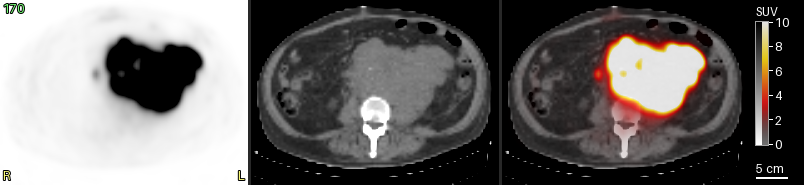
PET/CT with FDG, axial slices, top to bottom.
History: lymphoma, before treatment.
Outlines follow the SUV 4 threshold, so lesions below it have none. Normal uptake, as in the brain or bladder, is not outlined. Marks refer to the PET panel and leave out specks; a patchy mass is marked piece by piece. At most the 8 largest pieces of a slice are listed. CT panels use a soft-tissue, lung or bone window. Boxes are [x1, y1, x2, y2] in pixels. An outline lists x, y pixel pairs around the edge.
{"slice": 170, "level": "abdomen", "tumour": [{"place": "on the right", "box": [95, 70, 98, 77], "suv_max": 4.8}, {"place": "on both sides of the midline, mainly on the left", "outline": [121, 35, 108, 45, 103, 60, 110, 94, 124, 103, 134, 105, 142, 113, 172, 113, 183, 102, 185, 92, 195, 85, 203, 69, 203, 56, 190, 45, 164, 42, 159, 47, 154, 47], "suv_max": 26.0}]}
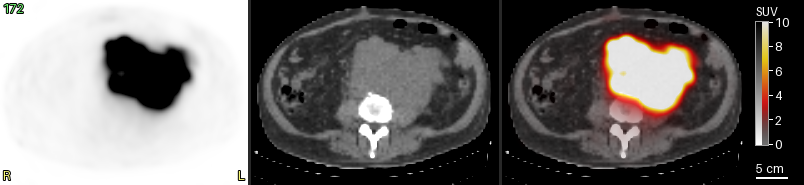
{"slice": 172, "level": "abdomen", "tumour": [{"place": "on both sides of the midline, mainly on the left", "outline": [118, 35, 109, 37, 103, 43, 103, 70, 108, 92, 121, 100, 131, 100, 147, 113, 167, 113, 178, 102, 183, 89, 193, 82, 188, 51, 175, 45, 154, 50, 142, 40, 130, 35], "suv_max": 24.3}]}
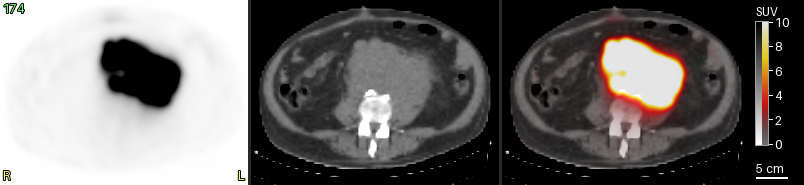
{"slice": 174, "level": "abdomen", "tumour": [{"place": "on both sides of the midline, mainly on the left", "outline": [116, 37, 114, 40, 110, 38, 106, 40, 100, 51, 100, 72, 105, 79, 108, 92, 134, 100, 143, 110, 169, 108, 180, 90, 180, 82, 183, 79, 180, 63, 170, 55, 156, 52, 144, 42, 129, 37], "suv_max": 22.4}]}
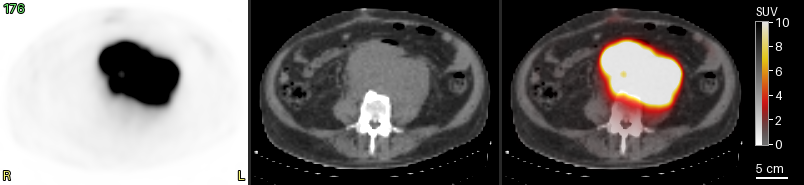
{"slice": 176, "level": "abdomen", "tumour": [{"place": "on both sides of the midline", "outline": [116, 40, 106, 45, 98, 55, 98, 70, 105, 81, 108, 95, 127, 103, 134, 103, 146, 110, 167, 108, 173, 102, 173, 96, 180, 85, 178, 63, 172, 57, 154, 52, 147, 45, 135, 40], "suv_max": 26.4}]}
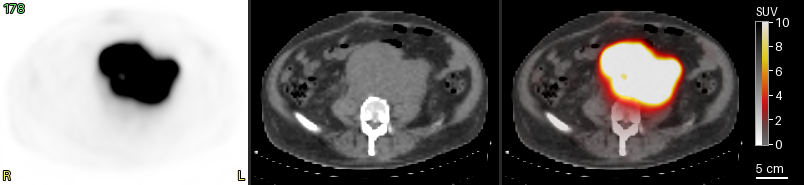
{"slice": 178, "level": "abdomen", "tumour": [{"place": "on both sides of the midline", "outline": [121, 40, 106, 45, 98, 55, 98, 75, 105, 81, 108, 92, 116, 100, 132, 103, 139, 108, 159, 108, 165, 105, 170, 100, 170, 94, 180, 77, 178, 61, 174, 57, 154, 55, 137, 40], "suv_max": 27.6}]}
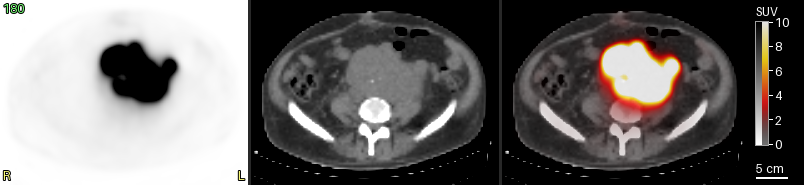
{"slice": 180, "level": "pelvis", "tumour": [{"place": "on both sides of the midline", "outline": [131, 40, 108, 45, 100, 53, 98, 70, 100, 77, 108, 84, 110, 92, 118, 100, 132, 103, 139, 108, 152, 108, 154, 105, 160, 105, 168, 97, 173, 79, 178, 74, 178, 61, 170, 55, 159, 60, 145, 48, 140, 40], "suv_max": 26.3}]}
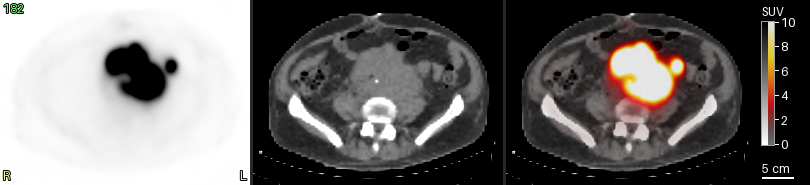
{"slice": 182, "level": "pelvis", "tumour": [{"place": "on both sides of the midline", "outline": [129, 42, 108, 50, 102, 61, 102, 69, 108, 80, 115, 82, 117, 91, 124, 98, 141, 105, 152, 105, 165, 97, 168, 91, 168, 81, 178, 71, 178, 61, 174, 57, 166, 57, 161, 65, 150, 56, 148, 49, 141, 42], "suv_max": 24.0}]}
These slices show tumour from the abdomen to the pelvis; the highest SUV on them is 27.6.
Tissue diagnosis: DLBCL (diffuse large B-cell lymphoma).